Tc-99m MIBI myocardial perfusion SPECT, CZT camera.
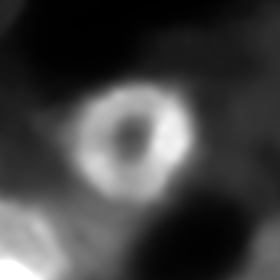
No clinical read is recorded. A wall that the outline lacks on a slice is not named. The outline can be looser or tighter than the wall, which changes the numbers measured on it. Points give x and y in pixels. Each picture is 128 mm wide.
Short axis, apical third.
Anterior wall at x=133, y=100, lateral wall at x=174, y=141, inferior wall at x=133, y=184 and septum at x=90, y=141.
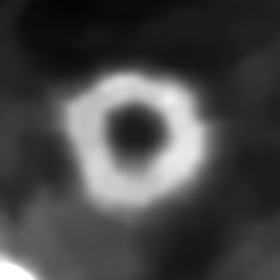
Short axis, mid-ventricle.
Anterior wall at x=137, y=87, lateral wall at x=190, y=142, inferior wall at x=137, y=193 and septum at x=87, y=142.
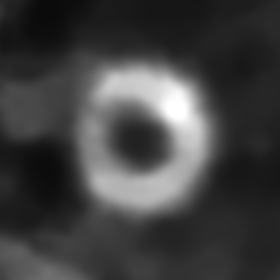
Short axis, basal third.
Anterior wall at x=148, y=86, lateral wall at x=193, y=138, inferior wall at x=148, y=194 and septum at x=93, y=138.
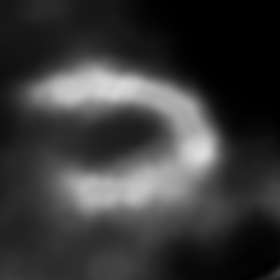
Vertical long axis.
Anterior wall at x=127, y=87, apex at x=197, y=139 and inferior wall at x=127, y=193.
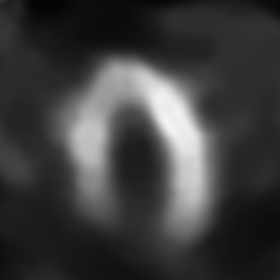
Horizontal long-axis slice.
Apex at x=133, y=80, lateral wall at x=188, y=142 and septum at x=86, y=141.